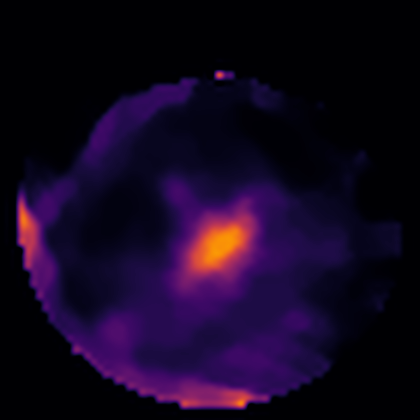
Cardiac SPECT, 99mTc-sestamibi at rest.
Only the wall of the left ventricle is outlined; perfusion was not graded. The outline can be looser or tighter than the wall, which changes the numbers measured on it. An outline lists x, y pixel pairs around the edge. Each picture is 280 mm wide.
The front of the chest is at the top and the patient's left on the right.
Transaxial slice 1 of 6, from the top down, 12 mm apart.
Wall outline [237, 216, 251, 225, 251, 236, 243, 251, 224, 269, 213, 269, 206, 275, 192, 273, 186, 266, 186, 255, 205, 224, 230, 222].
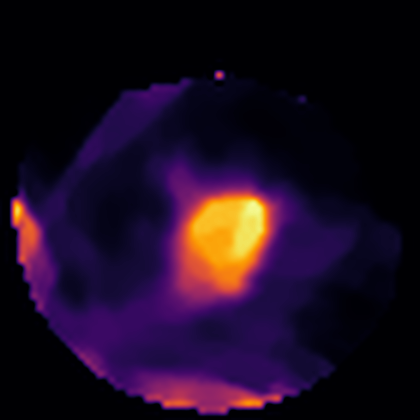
Slice 2.
Wall outline [213, 192, 254, 192, 266, 198, 275, 207, 275, 230, 239, 291, 189, 293, 180, 284, 180, 225, 188, 210].
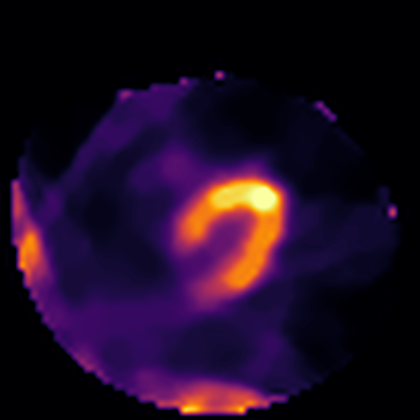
Slice 3.
Wall outline [237, 174, 254, 174, 280, 188, 287, 201, 281, 213, 281, 236, 269, 249, 269, 266, 251, 285, 236, 293, 208, 293, 204, 289, 206, 282, 240, 248, 246, 236, 246, 220, 241, 215, 231, 215, 216, 223, 200, 245, 184, 245, 180, 241, 180, 219, 204, 188].
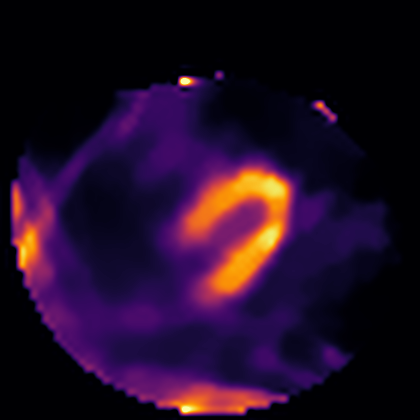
Slice 4.
Wall outline [243, 168, 266, 168, 291, 186, 293, 200, 287, 207, 287, 230, 267, 263, 239, 291, 208, 299, 204, 295, 204, 279, 220, 263, 224, 252, 262, 221, 264, 208, 259, 203, 243, 203, 227, 219, 218, 222, 206, 239, 189, 239, 180, 225, 210, 182].
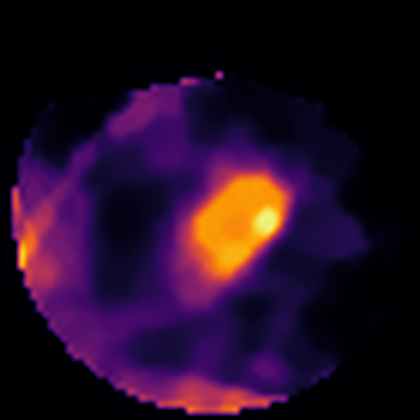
Slice 5.
Wall outline [231, 168, 260, 168, 281, 182, 287, 189, 287, 218, 279, 233, 233, 279, 207, 287, 186, 260, 180, 237, 186, 230, 188, 216].
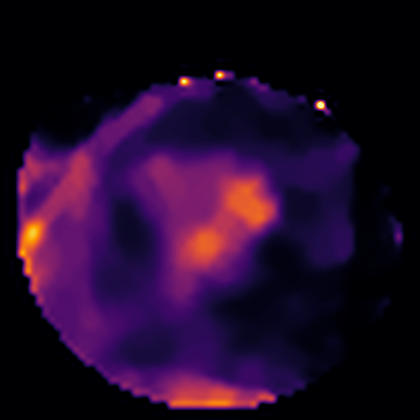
Slice 6.
Wall outline [226, 180, 254, 180, 275, 212, 260, 227, 240, 229, 231, 245, 206, 269, 189, 269, 180, 260, 180, 238, 220, 209, 222, 184].
Outlined in 3D, the left ventricular wall measures 201 mL.